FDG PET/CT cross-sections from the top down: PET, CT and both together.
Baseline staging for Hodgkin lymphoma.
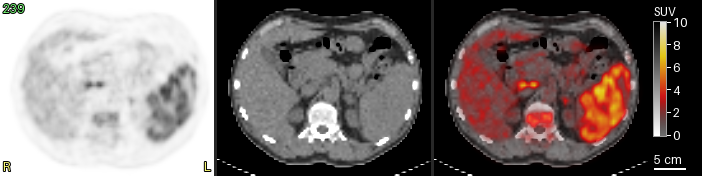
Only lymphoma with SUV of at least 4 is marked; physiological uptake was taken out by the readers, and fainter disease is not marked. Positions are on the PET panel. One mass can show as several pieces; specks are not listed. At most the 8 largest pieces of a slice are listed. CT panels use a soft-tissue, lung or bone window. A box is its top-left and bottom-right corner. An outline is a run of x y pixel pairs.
Slice 239, abdomen:
- On the right, box (84, 82), (104, 89), SUVmax 6.7
- In the spleen, outline 186 64 188 70 186 76 180 78 180 88 184 90 188 96 190 114 186 122 164 140 154 140 148 136 148 128 152 128 156 134 166 132 164 126 152 116 154 108 148 104 148 96 158 94 158 90 168 84 168 78 172 74 174 78 178 68, SUVmax 7.7
- On the left, box (191, 72), (196, 79), SUVmax 5.4
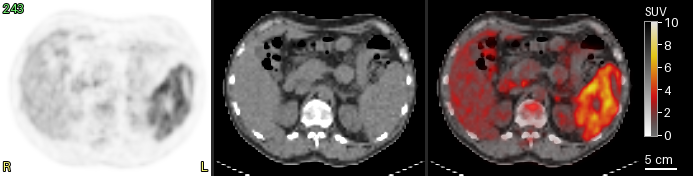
Slice 243, abdomen:
- In the spleen, outline 182 64 186 68 182 70 180 80 182 82 182 94 188 102 188 114 182 116 182 122 180 124 174 124 172 128 164 134 160 128 160 118 158 118 154 124 152 124 148 116 156 106 150 98 170 76 170 72, SUVmax 7.7
- On the left, box (188, 71), (191, 76), SUVmax 4.8
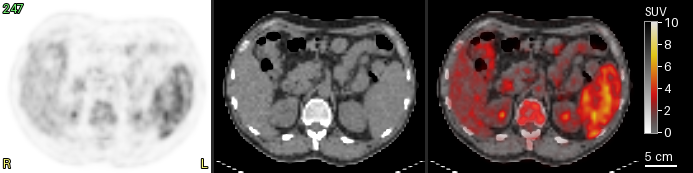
Slice 247, abdomen:
- In the spleen, outline 181 66 179 69 173 69 175 80 171 79 170 83 173 86 171 94 175 99 169 109 164 109 160 105 163 95 160 89 155 90 155 114 163 116 163 122 166 125 172 122 178 124 178 116 183 114 183 106 186 103 183 98 183 84 178 82 178 75 182 71 184 74 188 73, SUVmax 6.9
- In the spleen, box (160, 127), (173, 137), SUVmax 6.1
- In the spleen, box (188, 99), (191, 107), SUVmax 4.3
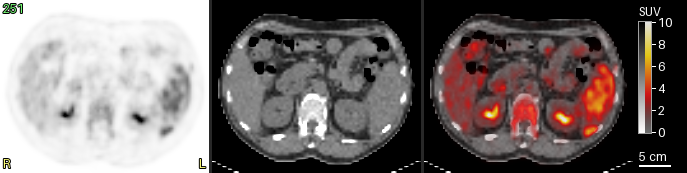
Slice 251, abdomen:
- In the spleen, box (161, 127), (173, 135), SUVmax 6.5
- In the spleen, outline 180 66 188 78 188 92 178 106 178 112 174 114 164 108 164 90 168 90 170 92 172 80 180 82 184 78 184 74 176 70, SUVmax 6.4
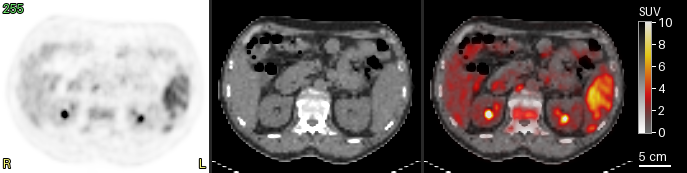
Slice 255, abdomen:
- In the spleen, outline 182 76 179 79 171 79 163 92 163 104 171 114 171 119 176 116 173 110 175 107 186 109 186 102 181 98 181 95 189 93 189 80, SUVmax 7.9
- In the spleen, box (166, 127), (171, 130), SUVmax 4.9
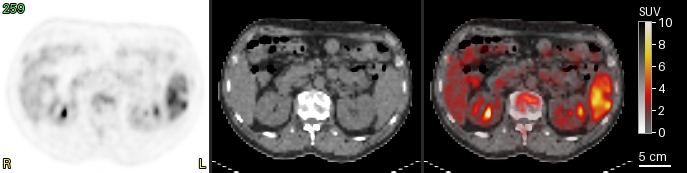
Slice 259, abdomen: tumour in the spleen, outline 179 76 173 80 166 94 166 104 171 111 171 119 186 109 186 102 178 95 180 92 186 94 186 79, SUVmax 8.3.
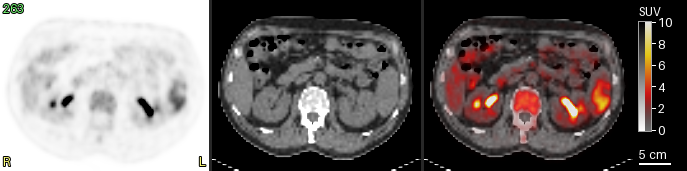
Slice 263, abdomen: tumour in the spleen, outline 174 83 168 99 171 101 173 111 178 112 184 106 186 97 180 97 176 93 175 83, SUVmax 7.1.
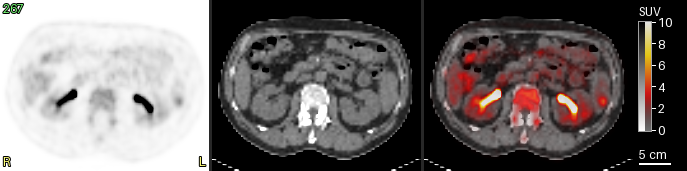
Slice 267, abdomen: tumour on the left, box (178, 100), (181, 105), SUVmax 4.8.
On these slices: tumour at the level of the abdomen, in the spleen, on both sides, SUVmax 8.3.